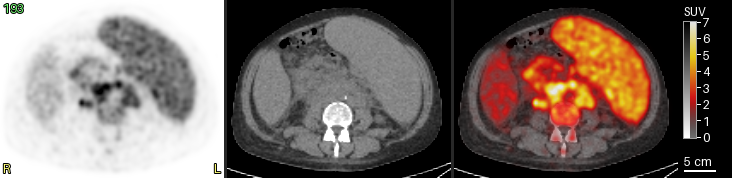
Axial 18F-FDG PET/CT slices; each shows PET in inverted grey, CT and fused PET/CT.
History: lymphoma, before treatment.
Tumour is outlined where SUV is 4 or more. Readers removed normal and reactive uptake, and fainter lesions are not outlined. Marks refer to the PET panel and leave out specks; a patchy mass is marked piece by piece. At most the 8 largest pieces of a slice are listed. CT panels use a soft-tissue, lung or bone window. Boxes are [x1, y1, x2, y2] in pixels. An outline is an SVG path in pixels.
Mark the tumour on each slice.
Slice 193, abdomen: tumour on the right, box [79, 99, 92, 108], SUVmax 6.7; on both sides of the midline, outline M117 80L112 84L105 82L101 84L96 82L92 84L91 91L97 100V104L104 103L108 93L111 92L114 87H115L116 89H122L125 93L121 98L122 106H134L138 108L140 104L139 98L132 90V86L126 87L121 80Z, SUVmax 7.6; near the midline, box [108, 21, 120, 31], SUVmax 5.3; on the left, outline M133 26L135 31L138 29L140 30L142 33L140 36L137 33H130V36L133 37V40L124 42L119 41L113 36V41L109 44L113 50H119L122 45H124L128 49V54L130 56L142 58L152 48L150 43L147 42V37L152 35L144 26Z, SUVmax 5.6; on the left, outline M153 63L152 65L154 66L149 70H145L140 65L133 67L129 65L125 70L129 74H133V70L135 68L142 72L137 75V80H144L150 75L154 77L156 73V64Z, SUVmax 5.3; on the left, outline M161 60V65L164 69L161 70L156 77L150 92L156 99H159L161 94L159 89L163 87L164 106L173 111L178 109V104L180 102L178 89L171 86V83L173 82L174 77L168 76L166 71V60Z, SUVmax 6.0; on the left, box [156, 38, 169, 55], SUVmax 4.8; on the left, outline M185 98L181 101L183 105L177 113L172 115V116L183 118V116L190 109V104L192 100L190 98Z, SUVmax 4.9.
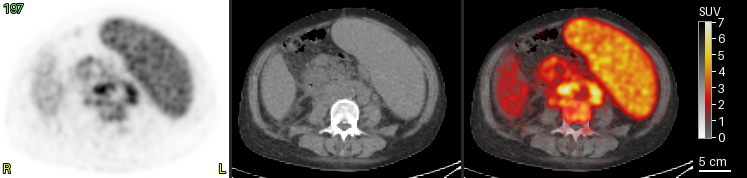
Slice 197, abdomen: tumour on the right, box [94, 82, 115, 96], SUVmax 7.3; on the right, box [96, 100, 103, 104], SUVmax 4.6; near the midline, outline M113 21L111 24L113 25L112 27L106 26L104 28L109 33L110 31H113L118 34L120 32L118 29L123 25L120 21Z, SUVmax 5.1; mainly on the left, crossing the midline, outline M113 36L105 39L104 42L110 43L125 55V58L130 61L128 70L133 72L135 70L138 73V80L150 90L152 97L161 104L162 99L159 98V93L156 90V87L160 86L166 92V97V98L171 92V88L169 86H162L159 83L162 75L157 77V83L155 84L150 80L152 75L143 68H138L137 66L147 65L149 63V57L146 54L149 51L152 58L157 59V62L152 64V70H161L163 67H165L164 72H171V68L175 65L176 68H179L178 62L174 63L171 60L174 58L172 53H169V61L166 63L164 62V51L167 48V44L163 39H160L157 36L152 38V42L161 44L158 48H150L145 41H140L139 49L138 46L133 48L139 54L134 56L126 51L128 50V45L126 43H121L117 46L116 45L118 36Z, SUVmax 5.4; on the left, box [125, 84, 138, 104], SUVmax 6.6; on the left, outline M173 98L174 102L178 101L179 103H166L164 109L181 115L185 111V104L188 100L186 98Z, SUVmax 4.8; on the left, outline M183 70L182 72H174L168 79L169 82L173 83V87L175 89L178 90L179 97L184 96L188 92L185 88V83L188 80L186 77V70Z, SUVmax 5.3.
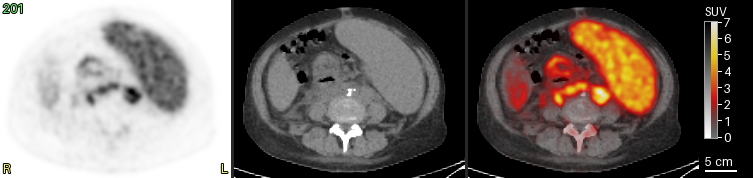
Slice 201, abdomen: tumour on the right, box [87, 94, 94, 103], SUVmax 5.5; near the midline, outline M110 84L107 87H100L98 89L99 94H104L109 89H116L118 87V84Z, SUVmax 5.3; on the left, outline M114 24H118L120 26L118 28L122 32L130 42H142V48L146 50L148 46L146 44L144 34L158 42V46H156V52L160 58L164 56V48L168 50V54L174 58L178 64L170 60L162 64L164 70H170L172 72L174 70L180 74H168L166 78L168 80L172 78L174 82L172 88L182 86L184 94L182 98L180 100V104H178L174 110H168L166 106H160L156 102L158 94L156 92L152 96L148 94V88L140 80V70L138 68V64L134 62L128 54L126 52V46L124 44L120 48L118 42L114 44L108 40V34L114 28Z, SUVmax 5.4; on the left, box [123, 24, 132, 31], SUVmax 4.9; on the left, box [125, 87, 142, 103], SUVmax 7.5; on the left, box [180, 77, 185, 84], SUVmax 4.4.
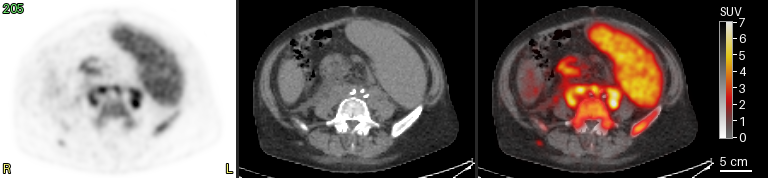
Slice 205, abdomen: tumour on the right, outline M101 86L89 93V101L94 106L97 104V99L94 96V94L97 92L99 94H106L108 90L107 87Z, SUVmax 6.7; near the midline, box [113, 86, 120, 94], SUVmax 5.3; on the left, outline M124 30L134 34L132 38L134 40H136L140 36L144 40H150V50L156 56L160 54V50H164V56H160L156 60L158 62H164L166 60L168 66L170 64L176 68L178 74H174L170 78V82H178L180 88L172 94L174 100H168L166 98L162 100L158 98H156L148 90L144 84L146 80L142 76L148 64L140 62L130 50H126L124 48L126 44L116 38V34L118 32H122Z, SUVmax 5.3; on the left, box [130, 89, 142, 108], SUVmax 7.8; on the left, box [152, 44, 157, 48], SUVmax 4.2.
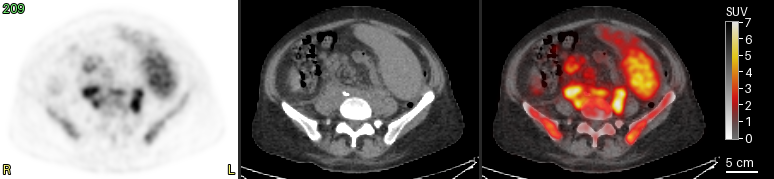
Slice 209, pelvis: tumour on the right, outline M86 87L82 91L84 97L91 99L92 105L94 107H99L103 99H99L98 101L94 96L99 92V87Z, SUVmax 6.8; near the midline, box [111, 90, 123, 95], SUVmax 5.0; on the left, outline M137 89L134 92V97L130 103V109L134 113L140 111V101L144 95L142 90Z, SUVmax 7.2; on the left, outline M147 58L149 65L147 69L152 70L154 68L156 70L151 73L149 83L153 87H156L159 92L166 94L173 82L170 79L171 73L168 71V65L163 60L161 63H159L154 58Z, SUVmax 5.5.
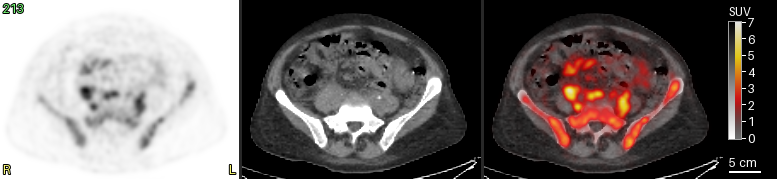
Slice 213, pelvis: tumour on the right, box [80, 87, 92, 99], SUVmax 6.7; on the right, box [91, 104, 97, 109], SUVmax 5.3; near the midline, box [104, 92, 118, 99], SUVmax 5.2; on the left, box [135, 95, 143, 114], SUVmax 5.8.
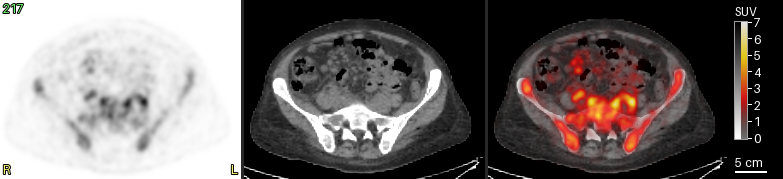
Slice 217, pelvis: tumour on the right, box [87, 92, 94, 99], SUVmax 4.5; on the right, box [101, 99, 108, 106], SUVmax 5.6; on the left, box [138, 96, 147, 107], SUVmax 6.3.
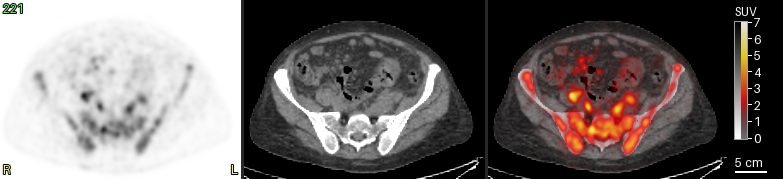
Slice 221, pelvis: tumour on the right, box [82, 92, 91, 101], SUVmax 6.5.
These slices show tumour from the abdomen to the pelvis, on both sides; the highest SUV on them is 7.8.
Tissue diagnosis: follicular lymphoma.